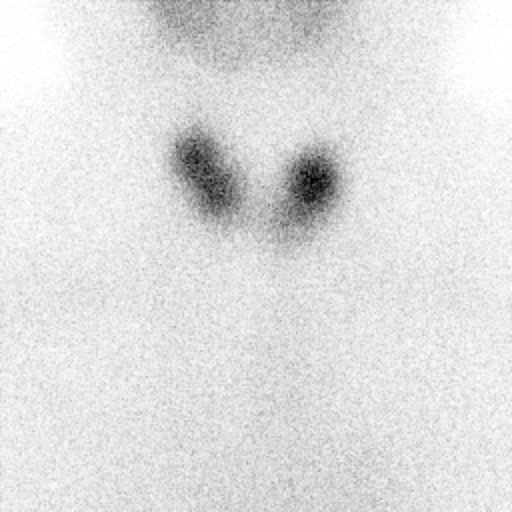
Anterior.
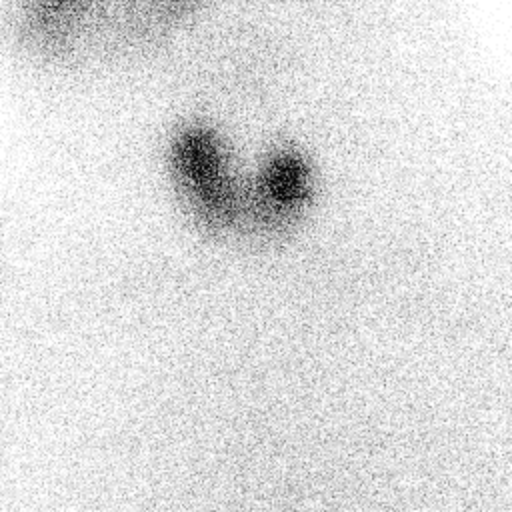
RAO.
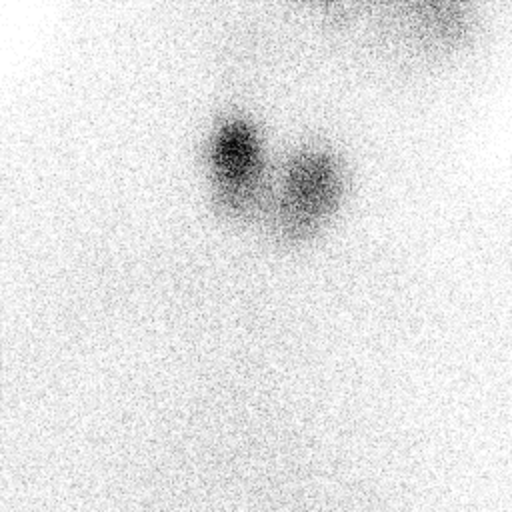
LAO.
Thyroid scintigraphy with Tc-99m pertechnetate.
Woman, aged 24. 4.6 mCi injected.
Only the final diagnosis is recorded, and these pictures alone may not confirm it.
Diagnosis: multinodular goiter